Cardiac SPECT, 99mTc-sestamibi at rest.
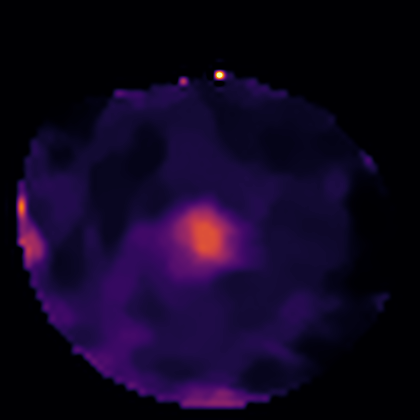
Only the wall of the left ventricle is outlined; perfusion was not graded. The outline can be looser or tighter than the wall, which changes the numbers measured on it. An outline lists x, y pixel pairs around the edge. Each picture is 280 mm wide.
The front of the chest is at the top and the patient's left on the right.
Transaxial slice 1 of 6, from the top down, 12 mm apart.
Wall outline [202, 222, 215, 231, 215, 247, 211, 251, 198, 247, 198, 226].
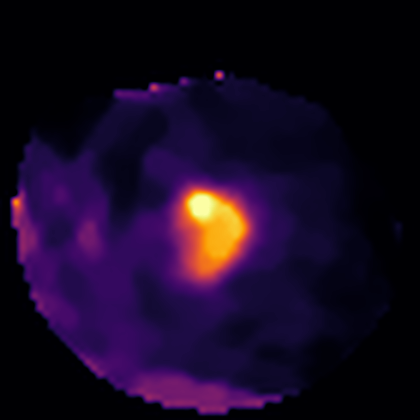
Slice 2.
Wall outline [184, 192, 218, 192, 233, 200, 245, 219, 245, 236, 239, 248, 212, 275, 201, 275, 192, 266, 192, 232, 180, 223, 180, 196].
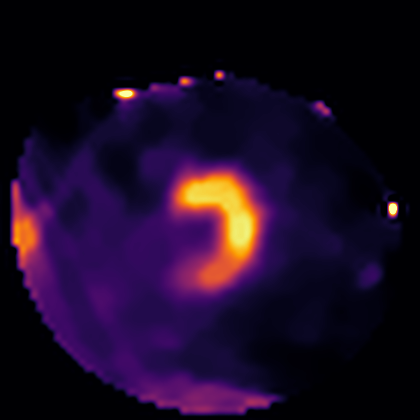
Slice 3.
Wall outline [207, 174, 233, 176, 257, 213, 257, 242, 249, 257, 224, 281, 208, 281, 204, 277, 222, 254, 222, 219, 212, 209, 183, 209, 174, 200, 186, 182, 200, 180].
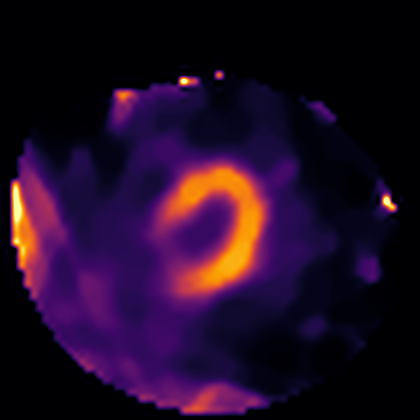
Slice 4.
Wall outline [213, 168, 230, 168, 249, 180, 263, 207, 263, 224, 243, 274, 218, 287, 195, 287, 188, 277, 226, 251, 240, 218, 240, 207, 224, 191, 201, 197, 182, 215, 170, 214, 168, 207, 192, 176, 206, 174].
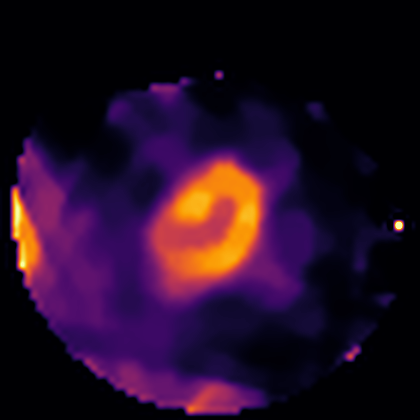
Slice 5.
Wall outline [219, 162, 230, 162, 257, 183, 257, 236, 249, 251, 224, 275, 177, 275, 168, 266, 169, 254, 219, 239, 234, 212, 232, 204, 223, 199, 203, 225, 188, 228, 183, 238, 166, 239, 162, 235, 162, 225, 176, 198].
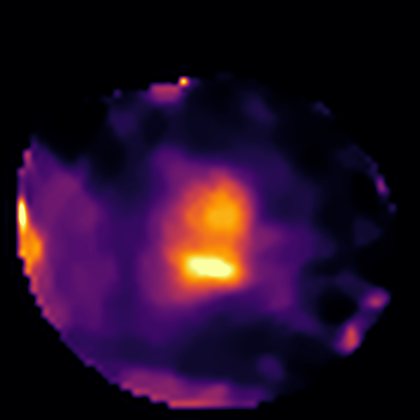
Slice 6.
Wall outline [219, 186, 230, 186, 245, 201, 245, 236, 235, 257, 207, 257, 194, 250, 186, 236, 186, 207, 201, 192, 212, 192].
Outlined in 3D, the left ventricular wall measures 131 mL.